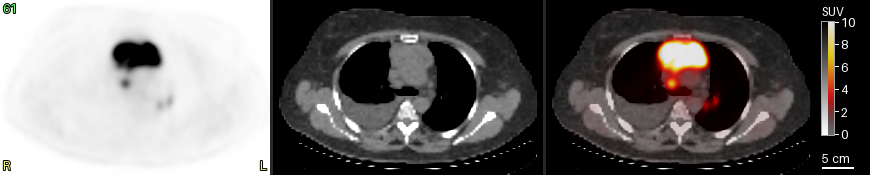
PET/CT with FDG, axial slices, top to bottom.
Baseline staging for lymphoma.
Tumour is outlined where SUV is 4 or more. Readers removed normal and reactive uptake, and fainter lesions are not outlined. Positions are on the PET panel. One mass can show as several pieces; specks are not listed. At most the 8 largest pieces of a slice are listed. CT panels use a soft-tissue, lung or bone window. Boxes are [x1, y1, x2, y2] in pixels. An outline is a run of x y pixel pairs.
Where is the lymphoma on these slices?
Slice 61, chest: tumour in the mediastinum, on both sides of the midline, outline 123 40 112 49 112 61 118 70 123 70 128 75 141 68 152 70 163 64 163 56 154 42, SUVmax 20.1; in the mediastinum, on the right, box [120, 78, 130, 88], SUVmax 7.0.
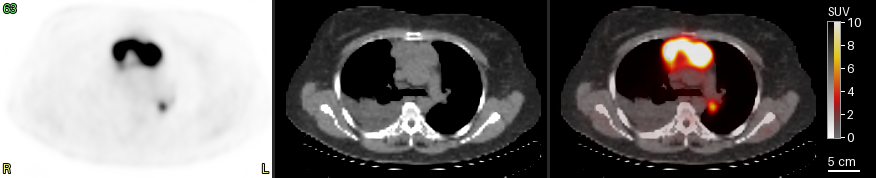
Slice 63, chest: tumour on both sides of the midline, outline 122 38 112 46 112 59 120 70 125 69 125 61 129 55 135 59 135 65 140 65 143 68 156 68 162 62 162 48 159 45 140 38, SUVmax 21.6; on the left, box [160, 103, 167, 110], SUVmax 7.5.
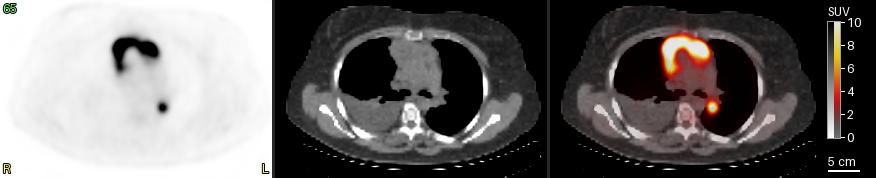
Slice 65, chest: tumour on both sides of the midline, outline 123 35 112 44 112 59 115 62 115 72 118 75 127 70 125 56 129 50 136 50 146 63 154 63 160 59 160 49 157 43 139 38 137 35, SUVmax 23.1; on the left, box [157, 100, 167, 113], SUVmax 12.4.
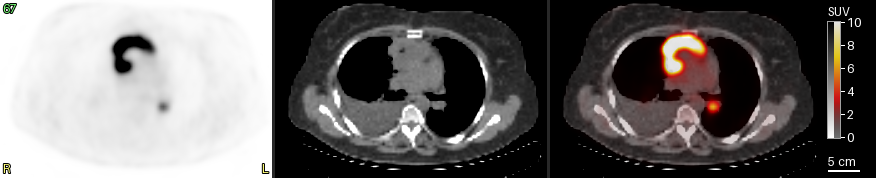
Slice 67, chest: tumour on both sides of the midline, outline 123 35 112 44 112 67 118 75 131 73 135 67 132 60 125 56 129 50 138 50 145 55 155 54 155 46 150 38 144 35, SUVmax 21.0; on the left, box [160, 103, 167, 110], SUVmax 6.5.
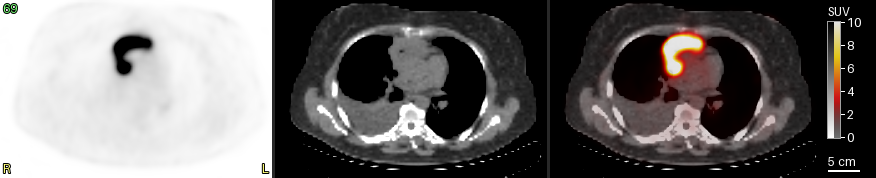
Slice 69, chest: tumour on both sides of the midline, outline 132 33 117 38 112 46 112 57 115 59 115 70 118 75 129 75 132 72 135 66 127 57 134 50 149 53 155 47 152 38 147 35, SUVmax 23.3.
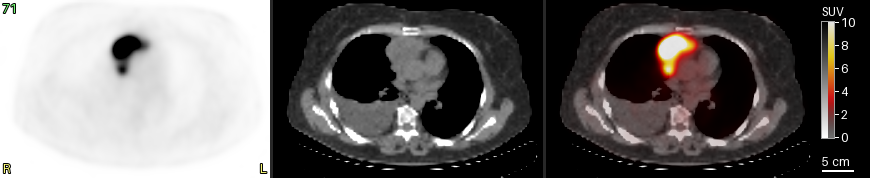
Slice 71, chest: tumour near the midline, outline 129 33 121 35 110 48 110 55 115 62 115 70 118 75 127 75 130 70 130 62 139 53 144 53 150 47 145 38, SUVmax 24.0.
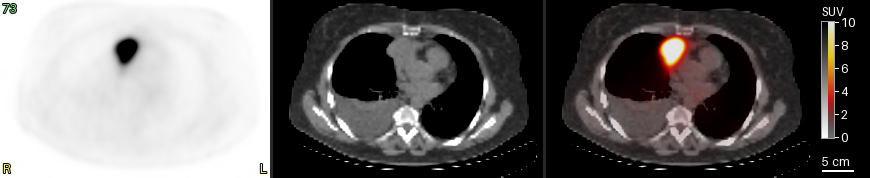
Slice 73, chest: tumour on the right, outline 123 38 115 43 115 57 121 68 127 68 140 52 140 41 137 38, SUVmax 25.7.
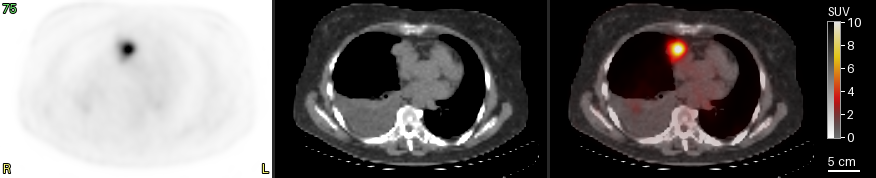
Slice 75, chest: tumour on the right, box [120, 40, 135, 58], SUVmax 11.9.
These slices show tumour at the level of the chest, in the mediastinum, on both sides; the highest SUV on them is 25.7.
Histology: DLBCL (diffuse large B-cell lymphoma).